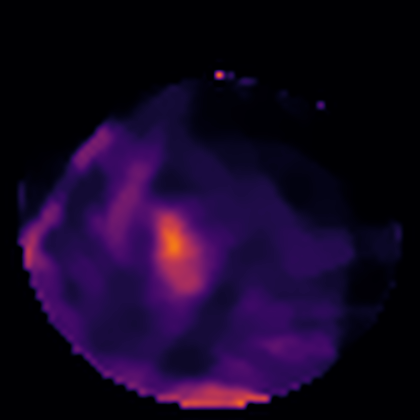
Tc-99m MIBI myocardial perfusion SPECT at rest, CZT camera.
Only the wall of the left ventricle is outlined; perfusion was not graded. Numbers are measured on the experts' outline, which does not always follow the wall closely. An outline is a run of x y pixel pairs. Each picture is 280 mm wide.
The front of the chest is at the top and the patient's left on the right.
Transaxial slice 1 of 7, from the top down, 12 mm apart.
Wall outline 163 206 191 212 203 225 205 238 214 230 215 242 221 249 221 266 215 273 214 285 205 283 197 297 178 309 169 299 157 303 150 290 150 214.
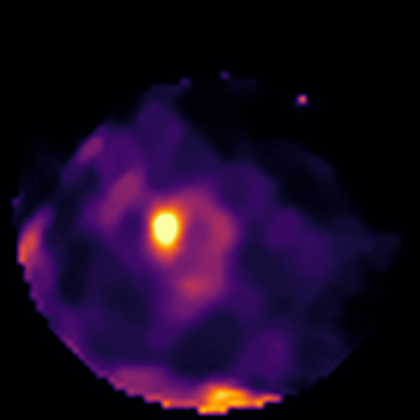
Slice 2.
Wall outline 184 180 200 180 214 188 217 203 231 211 239 225 239 242 233 249 231 293 194 317 172 317 162 274 144 260 138 237 144 230 145 200 159 192 177 191.
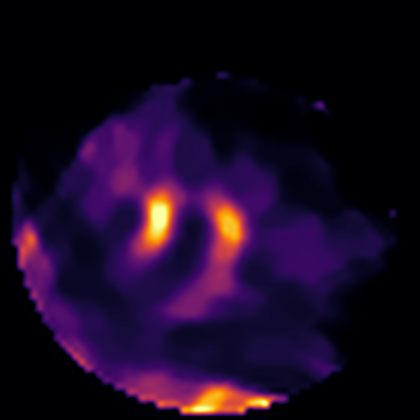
Slice 3.
Wall outline 163 170 193 196 207 186 230 192 251 219 251 242 233 267 232 297 219 299 200 317 172 317 168 309 196 281 204 266 204 255 210 248 210 219 203 211 180 212 173 242 158 257 135 263 126 254 138 230 138 201 146 186.
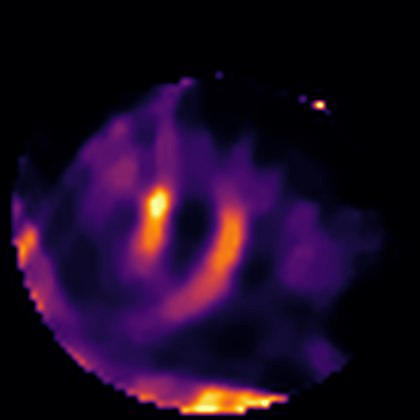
Slice 4.
Wall in 2 pieces: 171 162 179 166 179 200 173 207 173 224 167 231 161 272 152 281 135 281 126 272 126 243 138 224 138 190 149 183 156 170; 220 174 237 175 239 188 251 201 251 230 245 237 245 254 233 273 233 284 219 304 200 317 189 317 166 329 162 325 162 297 196 269 216 230 216 178.
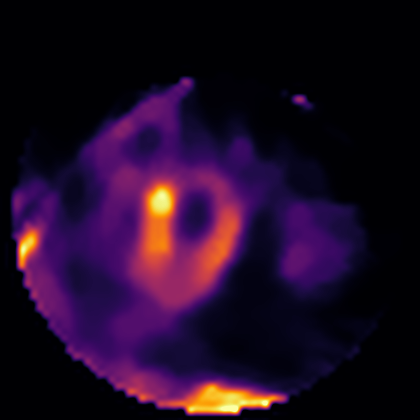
Slice 5.
Wall outline 195 162 212 162 232 176 233 188 245 201 245 230 233 260 221 273 219 287 170 323 157 327 146 317 132 290 132 237 138 230 138 190 154 174 188 168; cavity 190 192 205 192 209 196 209 224 194 239 180 230 180 207.
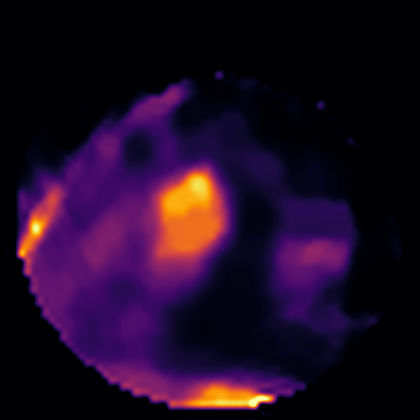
Slice 6.
Wall outline 199 164 213 169 227 189 227 236 211 252 201 274 192 277 176 293 159 299 150 290 150 195 157 182 171 179 176 169.
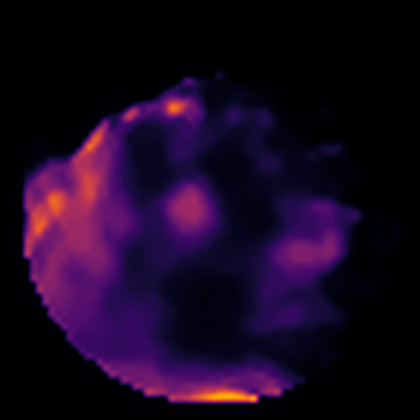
Slice 7.
Wall outline 183 186 194 186 209 201 209 224 200 233 183 233 168 218 168 201.
Volume of the experts' 3D outline of the wall: 299 mL.